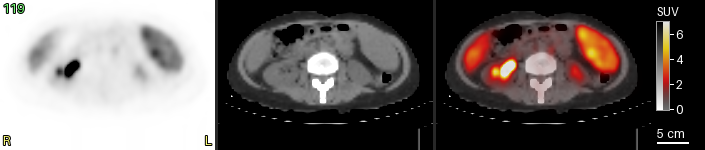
FDG PET/CT cross-sections from the top down: PET, CT and both together.
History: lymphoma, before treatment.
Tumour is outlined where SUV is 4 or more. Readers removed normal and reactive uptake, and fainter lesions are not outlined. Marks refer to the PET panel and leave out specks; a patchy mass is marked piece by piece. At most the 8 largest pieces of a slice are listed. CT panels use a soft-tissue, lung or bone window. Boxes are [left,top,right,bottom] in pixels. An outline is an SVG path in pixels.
Slice 119, abdomen: tumour on the left, box [142,30,155,43], SUVmax 4.9; on the left, outline M154 47L150 54L161 65H167L163 59V51L159 47Z, SUVmax 5.5.
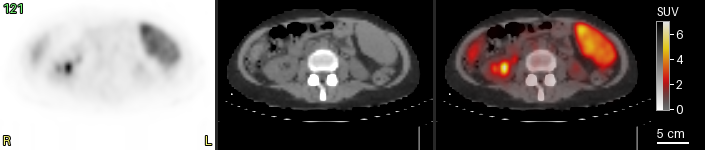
Slice 121, abdomen: tumour on the left, box [142,25,152,38], SUVmax 5.1; on the left, box [150,38,160,53], SUVmax 4.5.
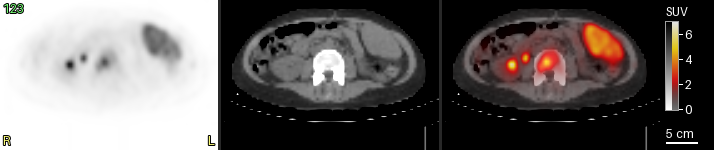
Slice 123, abdomen: tumour in bone, near the midline, box [103,60,108,65], SUVmax 4.9; on the left, outline M146 28L145 34L150 41V49L157 54L166 38L165 37L159 45H157L150 36V32L154 28Z, SUVmax 4.5.
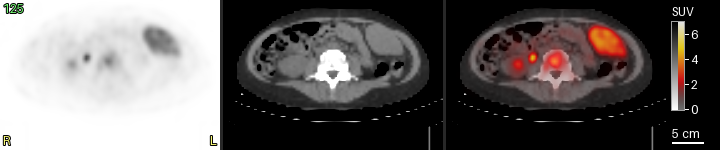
Slice 125, abdomen: tumour on the left, box [150,38,155,45], SUVmax 4.1.
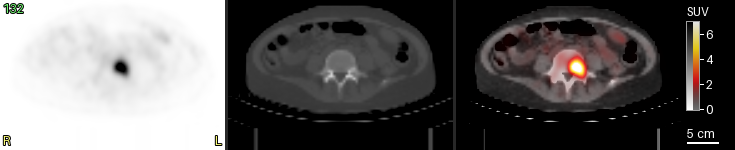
Slice 132, abdomen: tumour in bone, on the left, box [115,60,128,75], SUVmax 9.5.
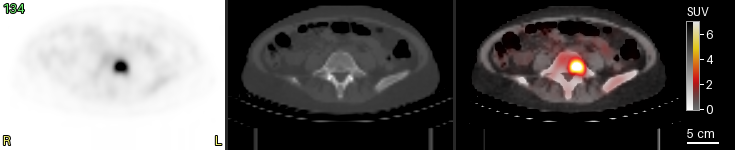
Slice 134, pelvis: tumour in bone, on the left, box [115,60,128,73], SUVmax 10.3.
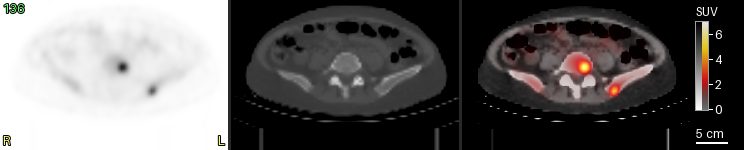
Slice 136, pelvis: tumour in bone, near the midline, box [118,62,125,70], SUVmax 6.0.
On these slices: tumour from the abdomen to the pelvis, partly in bone, SUVmax 10.3.
Tissue diagnosis: diffuse large B-cell lymphoma.